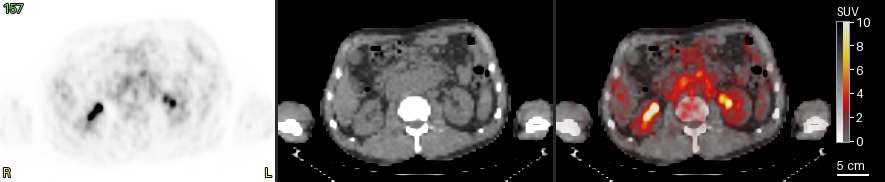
FDG PET/CT cross-sections from the top down: PET, CT and both together.
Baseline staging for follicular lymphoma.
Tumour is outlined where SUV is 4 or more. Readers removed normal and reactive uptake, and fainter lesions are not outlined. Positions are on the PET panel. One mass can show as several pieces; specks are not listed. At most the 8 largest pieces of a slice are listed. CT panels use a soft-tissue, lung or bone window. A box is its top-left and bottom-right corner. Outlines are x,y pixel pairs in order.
Slice 157, abdomen:
- On the right, box (123, 76), (132, 88), SUVmax 5.6
- Near the midline, box (140, 70), (146, 76), SUVmax 6.0
- On the left, box (149, 79), (155, 88), SUVmax 4.5
- On the left, box (149, 91), (155, 97), SUVmax 4.3
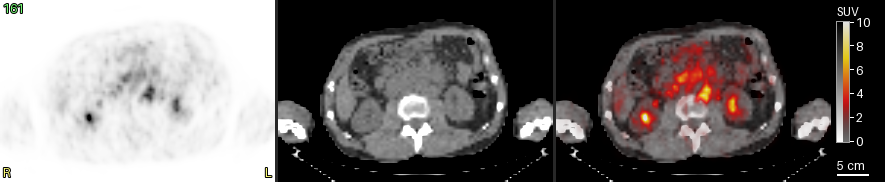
Slice 161, abdomen:
- On the right, box (117, 85), (123, 91), SUVmax 5.4
- On the right, box (120, 71), (132, 82), SUVmax 6.3
- Near the midline, box (135, 71), (146, 82), SUVmax 4.9
- On the left, outline [150,84,142,96,151,104,156,89], SUVmax 8.7
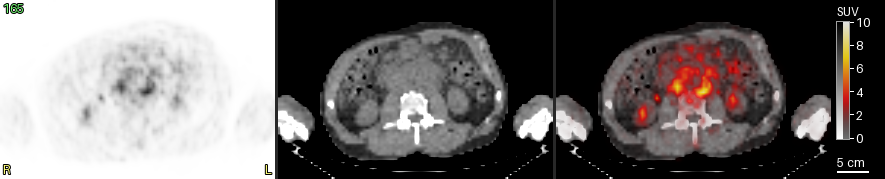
Slice 165, abdomen:
- On the right, outline [127,73,125,79,118,79,114,86,115,91,122,94,126,90,126,80,132,78], SUVmax 7.5
- On the left, outline [151,70,146,77,146,87,137,89,141,97,148,97,155,90,155,83,149,78,155,76,155,71], SUVmax 8.4
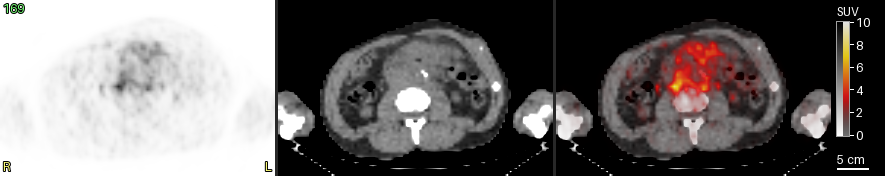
Slice 169, abdomen:
- On the right, outline [125,70,114,87,122,94,131,82,140,88,134,79,126,75], SUVmax 8.4
- Near the midline, box (132, 47), (135, 53), SUVmax 4.1
- Near the midline, box (140, 44), (146, 50), SUVmax 4.8
- On the left, box (143, 59), (149, 65), SUVmax 5.0
- On the left, box (143, 82), (152, 91), SUVmax 6.3
- On the left, box (149, 50), (161, 56), SUVmax 4.5
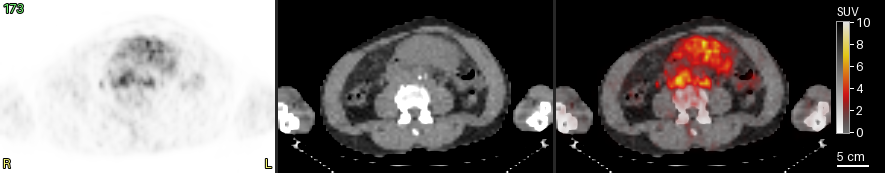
Slice 173, abdomen:
- On the right, outline [127,70,111,83,115,88,122,85,128,88,131,82,135,81,135,72], SUVmax 7.8
- On the right, box (117, 53), (126, 56), SUVmax 4.6
- Mainly on the left, crossing the midline, outline [135,38,136,46,129,43,128,44,133,53,142,56,148,54,148,63,154,59,164,65,165,65,163,59,156,58,157,54,159,56,164,55,164,45,160,41,154,42,157,48,154,50,148,38], SUVmax 8.3
- On the left, outline [150,75,148,82,138,79,136,85,137,85,142,82,147,88,154,88,155,80], SUVmax 6.7
- On the left, box (164, 62), (175, 70), SUVmax 5.1
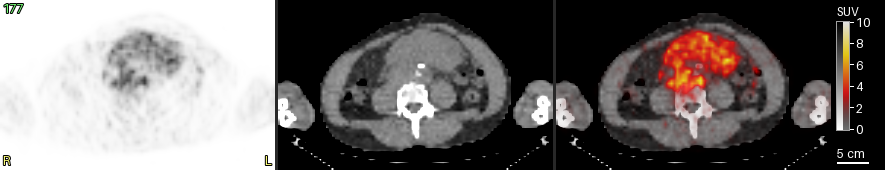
Slice 177, abdomen:
- On the right, outline [118,40,117,49,111,51,107,62,108,62,112,56,117,55,118,50,125,50,130,45], SUVmax 6.3
- On the right, outline [120,55,117,67,120,69,120,77,110,83,116,89,118,86,121,92,128,85,132,88,135,72,123,72,126,60], SUVmax 7.0
- On the right, box (126, 53), (132, 58), SUVmax 5.6
- Mainly on the left, crossing the midline, outline [141,32,139,38,129,36,135,42,132,44,132,49,137,51,138,55,142,53,149,62,149,61,149,55,152,50,150,49,153,47,155,49,155,58,161,62,155,65,158,70,161,70,162,64,164,64,170,68,167,73,172,73,173,69,170,66,173,64,178,70,181,62,178,59,178,53,178,52,174,58,173,57,170,45,174,42,173,42,168,41,165,47,163,47,152,39,151,35], SUVmax 8.1
- Near the midline, box (135, 76), (149, 88), SUVmax 7.9
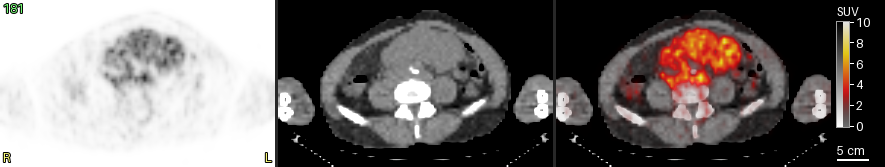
Slice 181, abdomen:
- On the right, box (105, 50), (114, 58), SUVmax 6.7
- On the right, box (105, 73), (108, 79), SUVmax 5.6
- On both sides of the midline, outline [142,29,139,32,130,32,126,43,129,49,117,53,126,63,126,71,119,82,116,76,111,80,115,88,124,79,126,82,133,79,136,82,139,79,141,85,152,81,148,73,136,76,132,72,132,63,123,58,130,50,136,59,142,56,147,64,154,59,158,70,165,67,169,70,172,64,178,64,177,56,184,58,181,44,175,38,165,38,162,44,151,29], SUVmax 8.8
These slices show tumour at the level of the abdomen, on both sides; the highest SUV on them is 8.8.